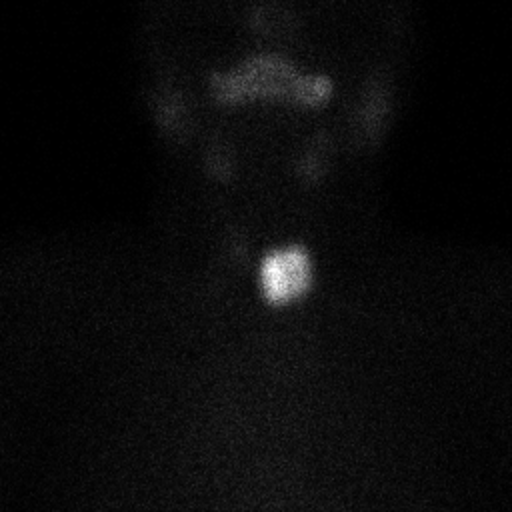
Anterior.
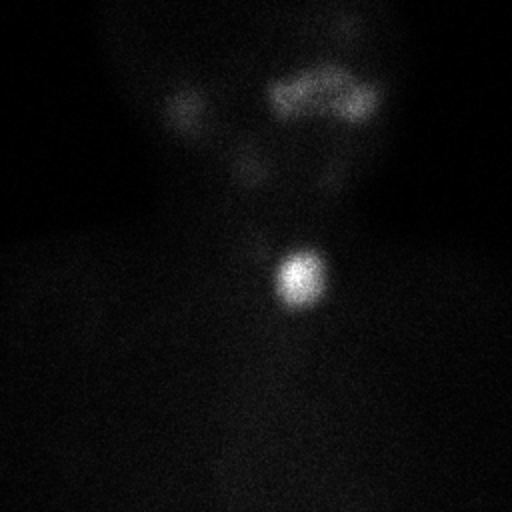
RAO.
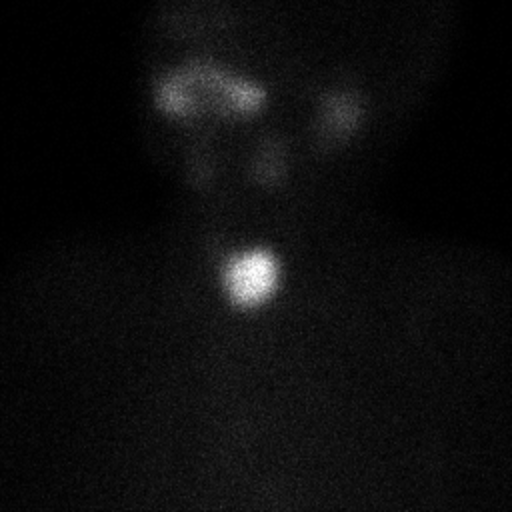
LAO.
Thyroid scintigraphy with Tc-99m pertechnetate.
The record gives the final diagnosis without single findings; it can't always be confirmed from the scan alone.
Nuclear physician's diagnosis: nodule with increased uptake (hot nodule).